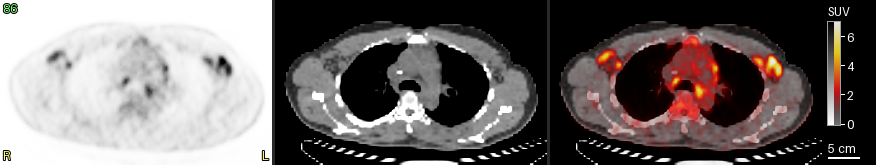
FDG PET/CT cross-sections from the top down: PET, CT and both together.
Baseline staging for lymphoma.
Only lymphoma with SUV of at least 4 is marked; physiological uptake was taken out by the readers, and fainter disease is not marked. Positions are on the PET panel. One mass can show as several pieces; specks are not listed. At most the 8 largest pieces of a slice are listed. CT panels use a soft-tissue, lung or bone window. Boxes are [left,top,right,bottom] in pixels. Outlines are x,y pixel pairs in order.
Slice 86, chest: tumour in the axilla, on the right, box [48,53,58,61], SUVmax 5.4; in the mediastinum, on the right, box [122,79,129,84], SUVmax 5.7; in the axilla, on the left, box [206,58,211,63], SUVmax 5.3; in the axilla, on the left, outline [219,56,219,68,215,69,216,70,225,69,227,76,231,73,231,66,223,56], SUVmax 8.7.
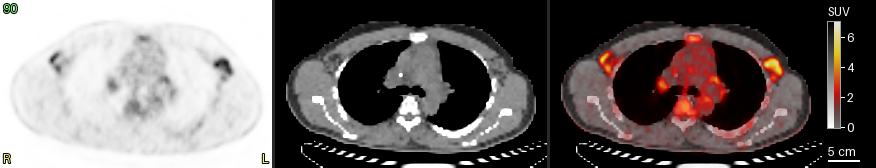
Slice 90, chest: tumour in the axilla, on the right, box [51,54,58,63], SUVmax 6.6; in the axilla, on the left, outline [219,59,213,66,219,66,231,75,229,62,226,59], SUVmax 7.0.
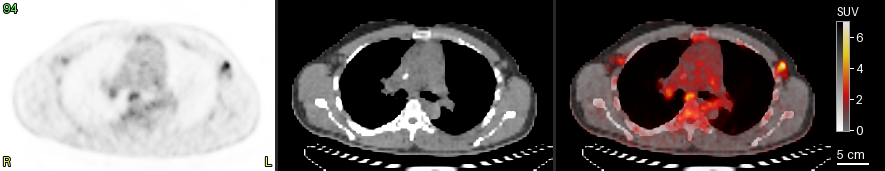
Slice 94, chest: tumour in the axilla, on the left, box [222,61,229,71], SUVmax 7.2.
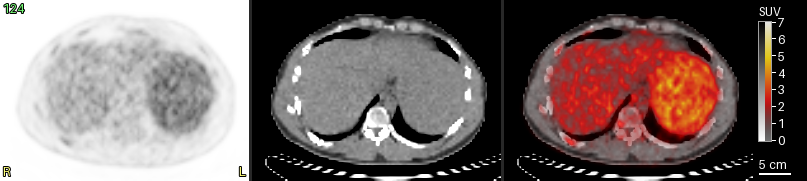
Slice 124, diaphragm: tumour on the left, box [153,84,158,92], SUVmax 4.6; on the left, box [160,107,168,120], SUVmax 4.6; on the left, box [163,79,168,89], SUVmax 4.9; in the spleen, box [170,84,178,94], SUVmax 4.6.
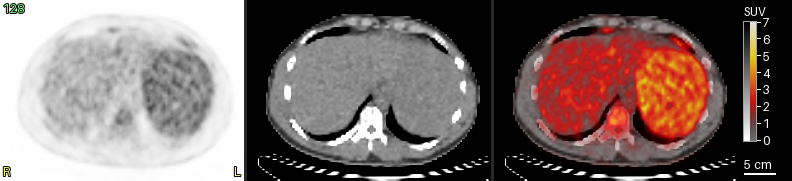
Slice 128, abdomen: tumour on the left, box [142,77,157,94], SUVmax 5.2; on the left, box [147,97,150,102], SUVmax 5.0; on the left, box [147,102,155,112], SUVmax 5.3; on the left, box [152,59,158,71], SUVmax 4.7; on the left, box [160,84,165,89], SUVmax 4.4; on the left, box [165,56,170,63], SUVmax 4.2; in the spleen, box [168,87,170,94], SUVmax 4.8; in the spleen, box [173,77,183,89], SUVmax 4.9.
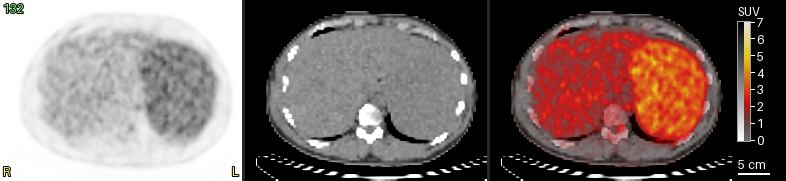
Slice 132, abdomen: tumour on the left, box [143,67,150,74], SUVmax 5.1; on the left, box [148,102,153,112], SUVmax 4.9; on the left, box [150,51,168,66], SUVmax 5.5; on the left, box [155,71,158,79], SUVmax 4.3; on the left, box [155,97,163,102], SUVmax 4.6; on the left, box [161,82,170,99], SUVmax 5.0; on the left, box [163,120,168,127], SUVmax 4.4; on the left, box [176,56,181,61], SUVmax 4.7.
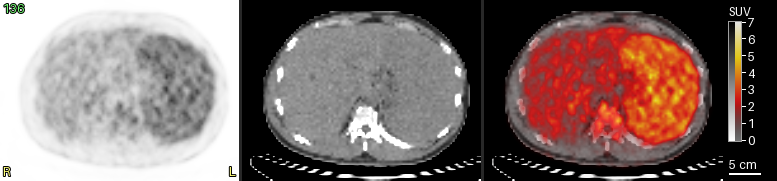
Slice 136, abdomen: tumour on the left, box [140,49,150,59], SUVmax 5.3; on the left, box [153,125,160,127], SUVmax 4.2; on the left, box [155,51,160,63], SUVmax 4.6; on the left, box [155,107,160,114], SUVmax 4.7; on the left, box [160,66,175,79], SUVmax 5.3; on the left, box [163,87,168,94], SUVmax 5.5; in the spleen, box [168,94,178,105], SUVmax 5.4.
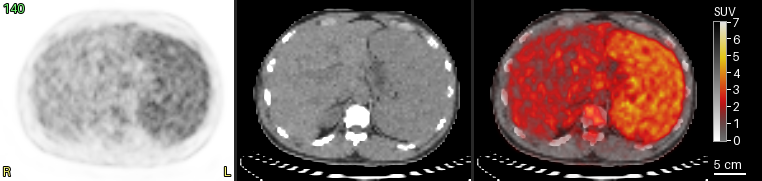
Slice 140, abdomen: tumour on the left, box [148,102,160,112], SUVmax 5.0; on the left, box [150,51,155,54], SUVmax 4.2; on the left, box [158,41,165,48], SUVmax 4.5; on the left, box [158,77,165,87], SUVmax 5.2; in the spleen, box [163,95,170,102], SUVmax 4.6.
On these slices: tumour from the chest to the abdomen, partly in the axilla and the spleen, on both sides, SUVmax 8.7.
Histology: follicular lymphoma.